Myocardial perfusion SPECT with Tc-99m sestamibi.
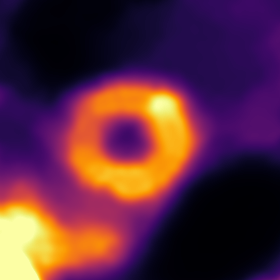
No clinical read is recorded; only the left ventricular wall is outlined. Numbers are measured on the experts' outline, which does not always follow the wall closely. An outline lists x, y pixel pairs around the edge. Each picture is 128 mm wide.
On short-axis slices the anterior wall is at the top and the septum on the left; the apex points right on the vertical and up on the horizontal long axis.
Apical short-axis slice.
Wall outline [118, 76, 154, 79, 170, 86, 188, 98, 199, 123, 198, 149, 182, 174, 156, 203, 139, 211, 127, 205, 111, 209, 96, 203, 62, 169, 62, 144, 72, 115, 88, 92]; cavity [129, 123, 140, 124, 147, 140, 136, 153, 116, 153, 107, 134, 111, 128].
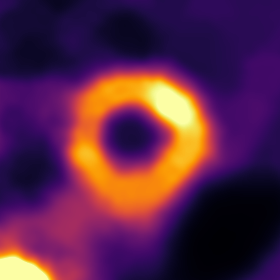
Short axis, mid-ventricle.
Wall outline [140, 66, 169, 69, 203, 98, 216, 124, 215, 155, 194, 183, 160, 215, 145, 225, 129, 226, 93, 210, 63, 139, 72, 113, 70, 98, 89, 78, 106, 70, 130, 71]; cavity [123, 110, 143, 118, 160, 133, 155, 147, 140, 165, 122, 164, 105, 142, 107, 126].
Mean counts as a share of the ventricle's peak: anterior wall 69%, lateral wall 69%, inferior wall 63% and septum 64%.
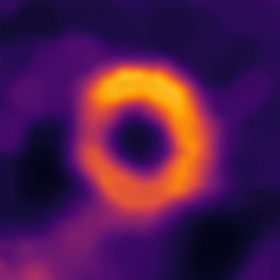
Short axis, basal third.
Wall outline [130, 59, 169, 67, 189, 79, 213, 132, 212, 164, 197, 191, 148, 218, 112, 207, 83, 173, 76, 157, 78, 142, 87, 135, 83, 86, 101, 68, 117, 67]; cavity [119, 108, 144, 109, 168, 133, 169, 148, 160, 165, 144, 170, 124, 167, 109, 154, 99, 131].
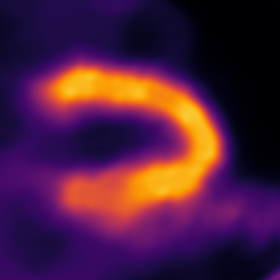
Vertical long axis.
Wall outline [89, 60, 108, 66, 151, 69, 187, 86, 210, 110, 224, 134, 224, 151, 222, 162, 213, 170, 201, 196, 174, 211, 159, 210, 129, 227, 110, 225, 100, 217, 78, 214, 58, 203, 59, 190, 67, 182, 87, 172, 122, 171, 152, 154, 167, 154, 179, 138, 176, 128, 163, 118, 124, 116, 99, 106, 60, 112, 39, 100, 37, 91, 41, 87].
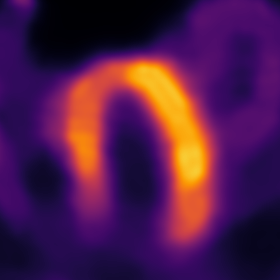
Horizontal long-axis slice.
Wall outline [134, 54, 163, 55, 171, 62, 197, 97, 198, 113, 215, 137, 211, 214, 184, 239, 168, 226, 170, 184, 164, 173, 165, 163, 151, 114, 135, 94, 121, 93, 106, 108, 104, 187, 82, 188, 61, 145, 65, 95, 96, 64, 108, 64].
Outlined in 3D, the left ventricular wall measures 189 mL.